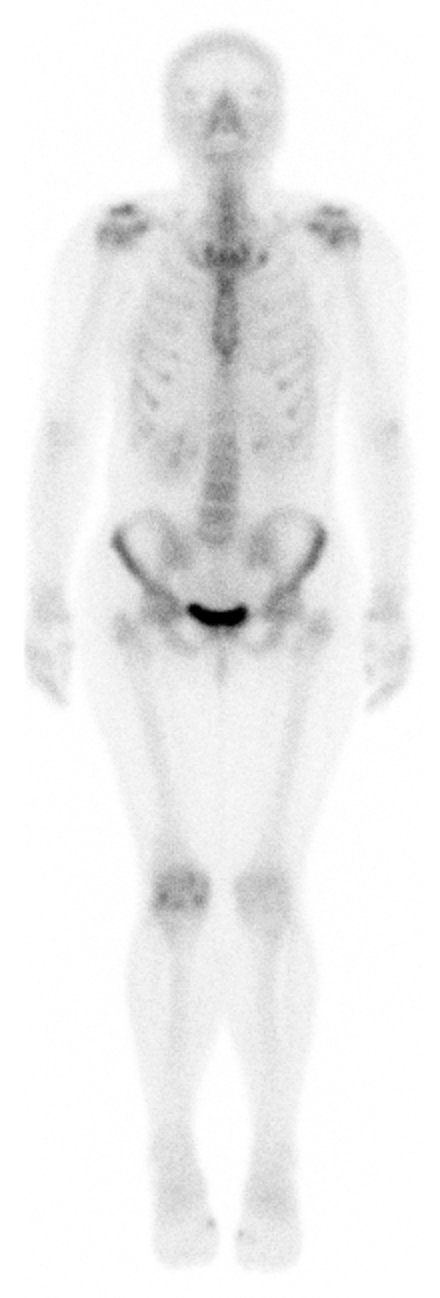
Anterior view.
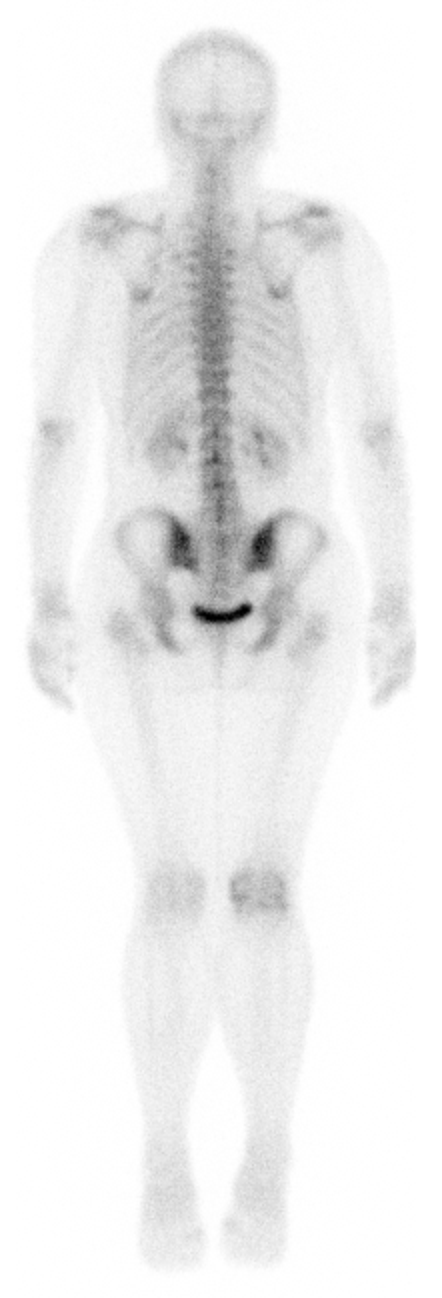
Posterior view.
Planar whole-body bone scan, 99mTc-MDP.
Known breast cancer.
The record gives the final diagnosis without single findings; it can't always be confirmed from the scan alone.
Diagnosis: no bone metastases